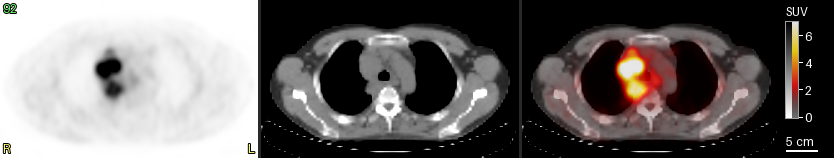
PET/CT with FDG, axial slices, top to bottom.
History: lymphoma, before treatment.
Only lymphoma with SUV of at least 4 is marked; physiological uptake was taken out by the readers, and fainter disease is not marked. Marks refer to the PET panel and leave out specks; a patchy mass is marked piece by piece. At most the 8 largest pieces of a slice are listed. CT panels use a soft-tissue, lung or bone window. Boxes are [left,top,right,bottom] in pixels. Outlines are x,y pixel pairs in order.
Slice 92, chest: tumour in the mediastinum, on the right, outline [112,55,95,66,95,72,105,84,105,95,108,98,117,98,123,92,123,86,113,79,113,77,123,69,123,64], SUVmax 9.8.
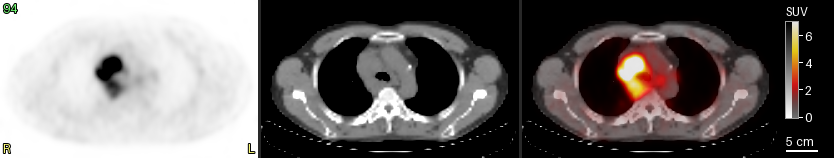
Slice 94, chest: tumour in the mediastinum, on the right, outline [108,55,95,68,95,74,98,80,105,84,108,93,114,98,123,89,115,77,123,72,123,61,117,55], SUVmax 12.1.
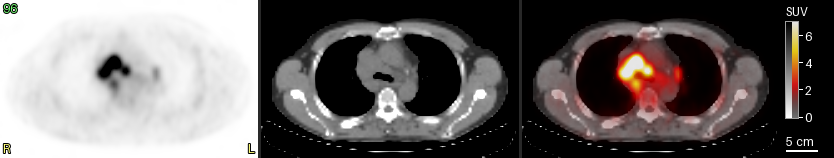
Slice 96, chest: tumour in the mediastinum, on the right, outline [111,55,98,68,98,77,101,80,109,80,110,84,117,89,118,81,111,79,113,74,119,73,127,78,130,75,130,68,123,64,119,55], SUVmax 11.7.
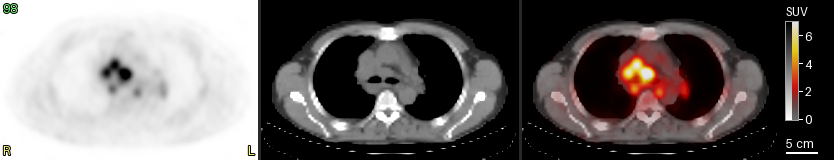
Slice 98, chest: tumour in the mediastinum, on the right, outline [111,60,110,64,104,67,100,74,104,78,109,78,114,73,121,83,126,83,133,77,133,73,120,63,120,60], SUVmax 10.1; in the mediastinum, on the right, box [110,87,115,90], SUVmax 4.3.
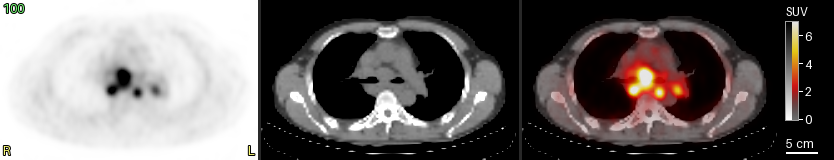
Slice 100, chest: tumour in the mediastinum, near the midline, outline [119,67,115,71,115,81,108,85,108,95,115,95,119,90,127,90,133,84,133,73], SUVmax 9.8; in the mediastinum, on the left, box [133,87,143,98], SUVmax 7.2; on the left, box [153,87,160,95], SUVmax 5.1.
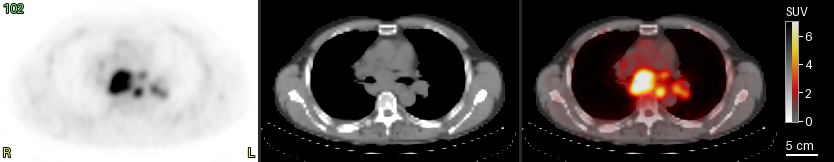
Slice 102, chest: tumour in the mediastinum, near the midline, outline [118,70,110,81,108,92,111,95,127,92,133,86,133,76,127,70], SUVmax 10.8; in the mediastinum, on the left, box [133,87,143,97], SUVmax 6.4; on the left, box [153,87,158,92], SUVmax 4.5.
These slices show tumour at the level of the chest, in the mediastinum, on both sides; the highest SUV on them is 12.1.
Histology: Hodgkin lymphoma.